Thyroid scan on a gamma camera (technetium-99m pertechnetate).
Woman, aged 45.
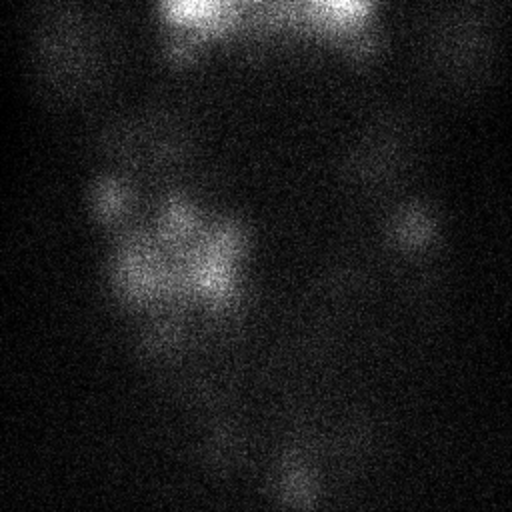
Anterior.
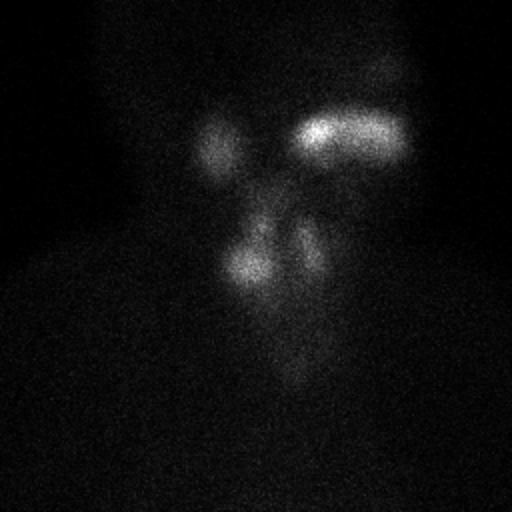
RAO.
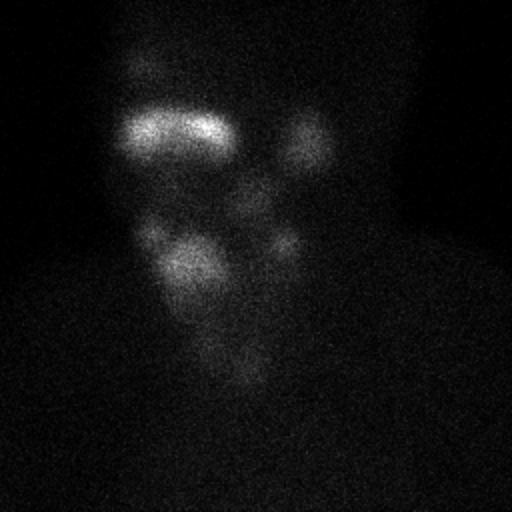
LAO.
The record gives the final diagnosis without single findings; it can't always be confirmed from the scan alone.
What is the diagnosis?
Multinodular goiter.